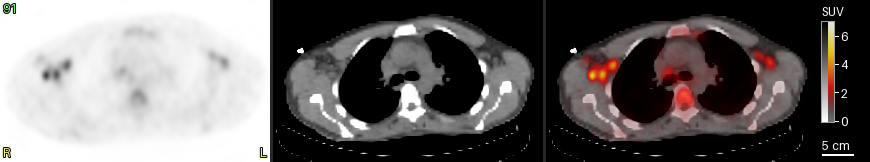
Axial 18F-FDG PET/CT slices; each shows PET in inverted grey, CT and fused PET/CT.
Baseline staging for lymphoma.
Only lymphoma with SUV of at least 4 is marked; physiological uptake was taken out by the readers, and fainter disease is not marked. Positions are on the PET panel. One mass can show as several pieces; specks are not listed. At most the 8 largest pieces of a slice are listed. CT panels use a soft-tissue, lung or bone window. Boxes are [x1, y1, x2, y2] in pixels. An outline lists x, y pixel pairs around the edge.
{"slice": 91, "level": "chest", "tumour": [{"place": "in the axilla, on the right", "box": [45, 72, 50, 80], "suv_max": 5.6}]}
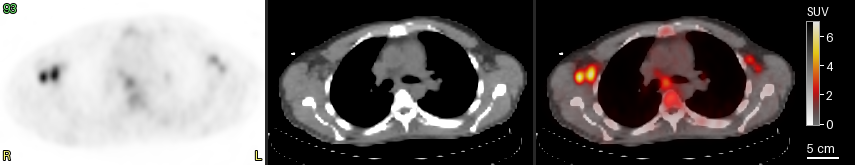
{"slice": 93, "level": "chest", "tumour": [{"place": "in the axilla, on the right", "box": [40, 72, 48, 82], "suv_max": 6.7}, {"place": "in the axilla, on the right", "box": [50, 67, 58, 80], "suv_max": 6.6}]}
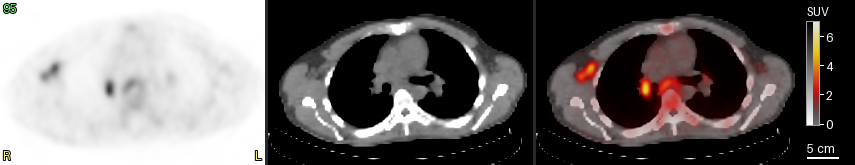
{"slice": 95, "level": "chest", "tumour": [{"place": "in the axilla, on the right", "box": [52, 65, 58, 72], "suv_max": 4.5}, {"place": "on the right", "box": [107, 83, 113, 95], "suv_max": 5.6}]}
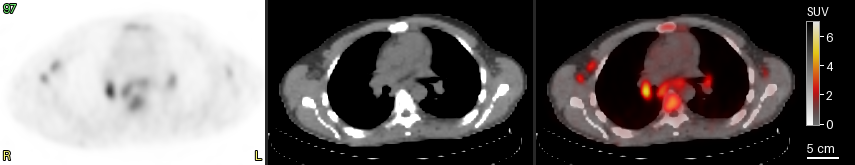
{"slice": 97, "level": "chest", "tumour": [{"place": "on the right", "box": [107, 85, 113, 95], "suv_max": 5.4}]}
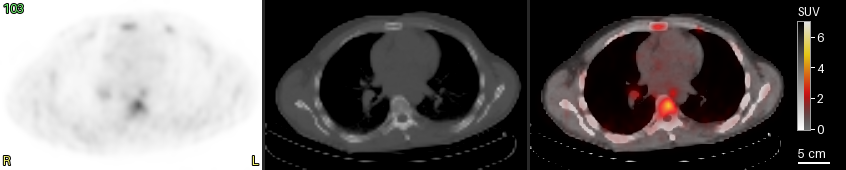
{"slice": 103, "level": "chest", "tumour": [{"place": "in bone, near the midline", "box": [137, 103, 140, 107], "suv_max": 4.4}]}
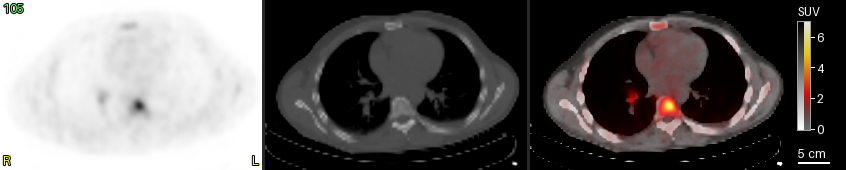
{"slice": 105, "level": "chest", "tumour": [{"place": "in bone, near the midline", "box": [135, 102, 142, 110], "suv_max": 6.1}]}
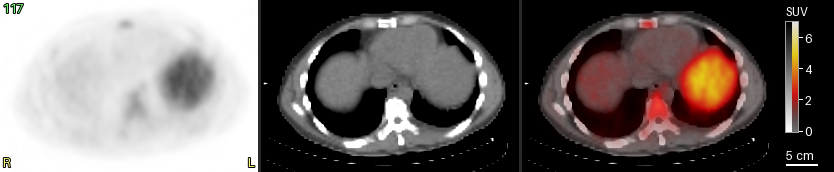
{"slice": 117, "level": "diaphragm", "tumour": [{"place": "in the spleen", "outline": [179, 62, 178, 66, 168, 75, 170, 91, 178, 97, 182, 91, 186, 100, 194, 100, 198, 97, 203, 78, 198, 76, 198, 68, 194, 62, 190, 65, 187, 62], "suv_max": 4.9}]}
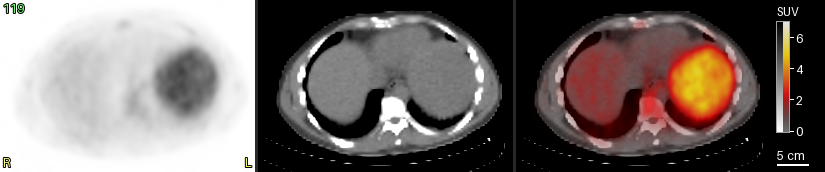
{"slice": 119, "level": "abdomen", "tumour": [{"place": "in the spleen", "outline": [188, 52, 186, 55, 178, 57, 168, 67, 165, 76, 160, 78, 165, 89, 165, 97, 185, 112, 190, 112, 197, 102, 202, 100, 203, 91, 213, 84, 212, 72, 211, 71, 209, 77, 203, 80, 199, 80, 195, 76, 195, 71, 202, 70, 203, 64, 192, 52], "suv_max": 5.3}]}
On these slices: tumour from the chest to the abdomen, mostly in the spleen, on both sides, SUVmax 6.7.
Tissue diagnosis: diffuse large B-cell lymphoma.